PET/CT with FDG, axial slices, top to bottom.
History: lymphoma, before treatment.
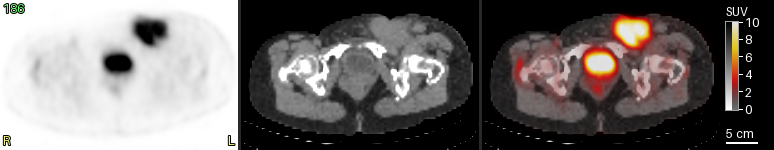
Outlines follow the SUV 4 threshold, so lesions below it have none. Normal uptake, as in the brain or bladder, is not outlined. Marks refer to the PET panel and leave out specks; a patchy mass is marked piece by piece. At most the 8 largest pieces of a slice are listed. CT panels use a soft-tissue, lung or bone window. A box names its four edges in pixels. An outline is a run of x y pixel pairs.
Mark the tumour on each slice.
Slice 186, pelvis: tumour in the groin or lower iliac region, on the left, outline 139 17 133 23 133 35 145 47 157 48 168 37 168 23 165 20, SUVmax 12.0.
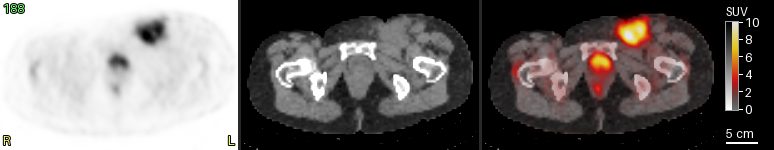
Slice 188, pelvis: tumour in the groin or lower iliac region, on the left, outline 153 20 144 22 135 28 135 34 146 45 155 45 165 37 165 23 162 20, SUVmax 11.0.
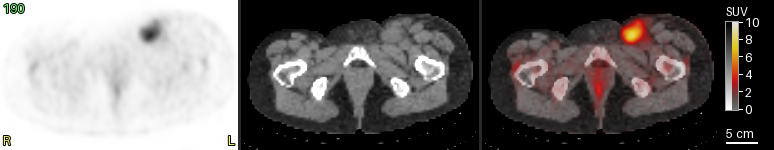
Slice 190, pelvis: tumour in the groin or lower iliac region, on the left, box left=140, top=22, right=160, bottom=43, SUVmax 8.2.
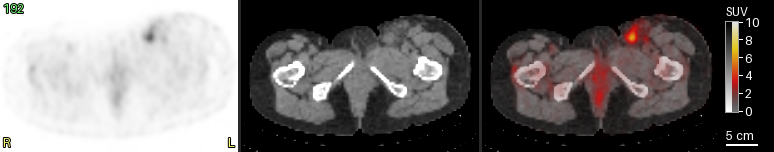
Slice 192, pelvis: tumour in the groin or lower iliac region, on the left, box left=145, top=32, right=153, bottom=42, SUVmax 6.3.
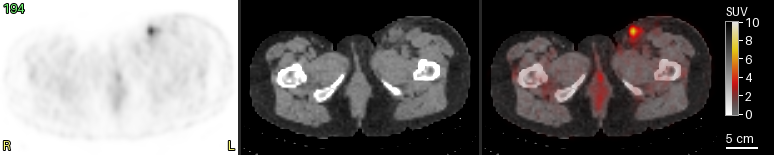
Slice 194, pelvis: tumour in the groin or lower iliac region, on the left, box left=148, top=27, right=155, bottom=35, SUVmax 7.5.
These slices show tumour at the level of the pelvis, in the groin or lower iliac region, on the left; the highest SUV on them is 12.0.
Histology: follicular lymphoma.